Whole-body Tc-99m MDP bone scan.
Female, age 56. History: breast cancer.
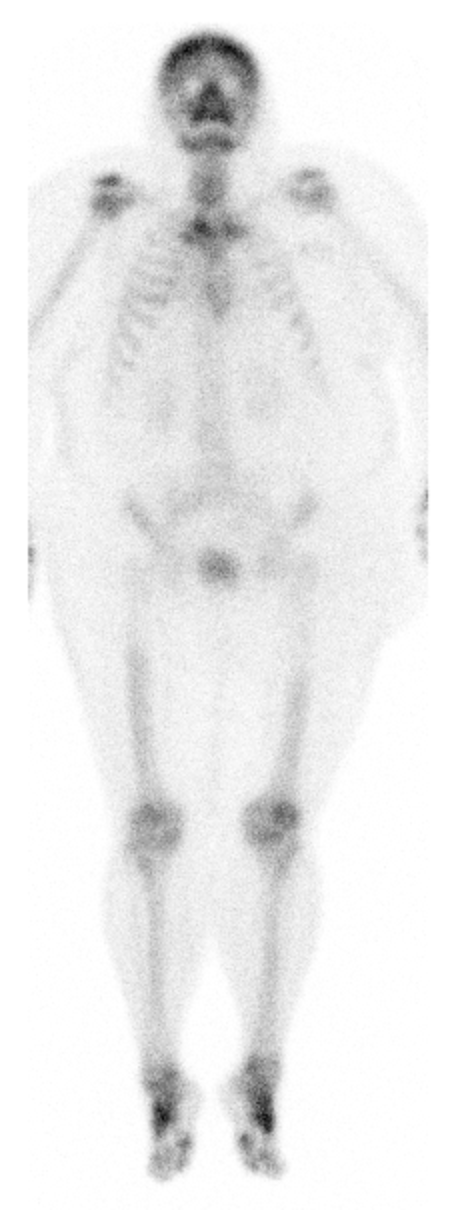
Anterior view.
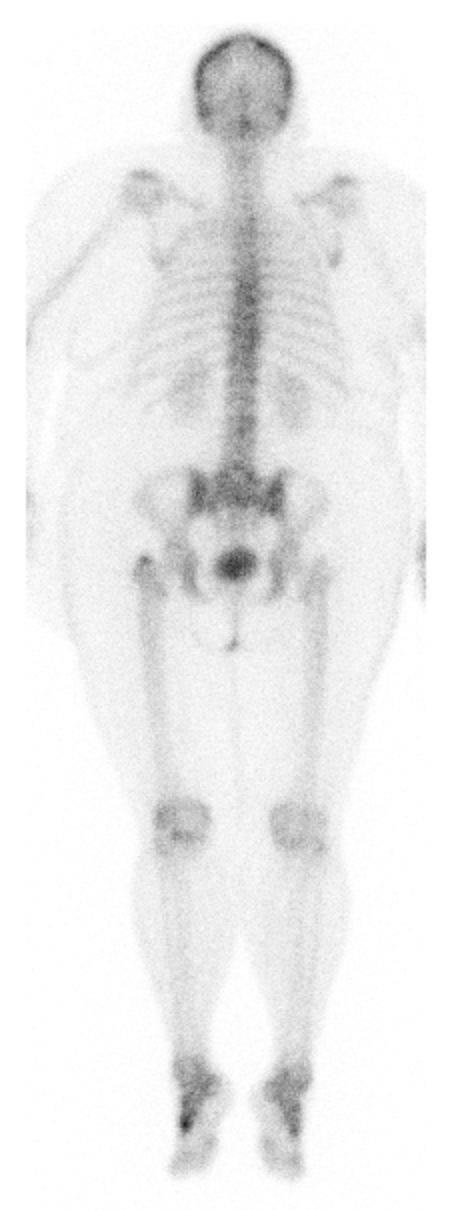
Posterior view.
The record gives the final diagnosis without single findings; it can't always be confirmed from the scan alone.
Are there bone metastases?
No bone metastases.